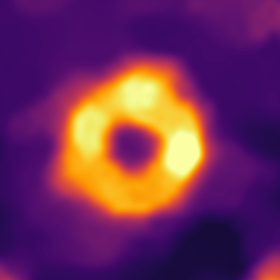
Myocardial perfusion SPECT with Tc-99m sestamibi at rest.
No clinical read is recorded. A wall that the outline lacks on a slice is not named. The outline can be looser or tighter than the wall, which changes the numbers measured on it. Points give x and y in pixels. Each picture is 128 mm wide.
Apical short-axis slice.
Anterior wall at x=134, y=89, lateral wall at x=184, y=139, inferior wall at x=134, y=197 and septum at x=83, y=138.
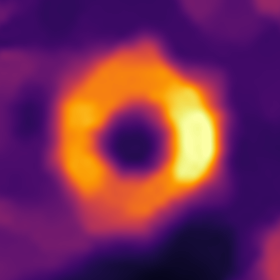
Mid-ventricular short-axis slice.
Anterior wall at x=139, y=72, lateral wall at x=199, y=137, inferior wall at x=139, y=205 and septum at x=75, y=137.
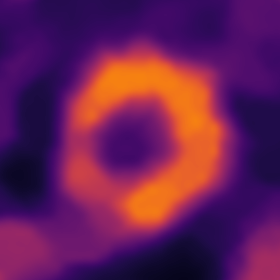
Basal short-axis slice.
Anterior wall at x=146, y=75, lateral wall at x=203, y=139, inferior wall at x=147, y=204 and septum at x=79, y=139.
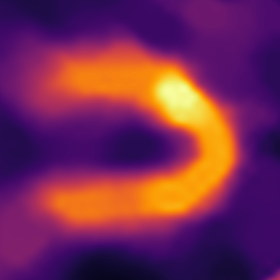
Vertical long axis.
Anterior wall at x=134, y=73, apex at x=215, y=141 and inferior wall at x=134, y=204.
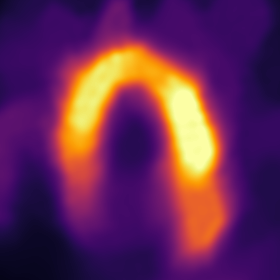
Horizontal long axis.
Apex at x=132, y=63, lateral wall at x=198, y=148 and septum at x=74, y=147.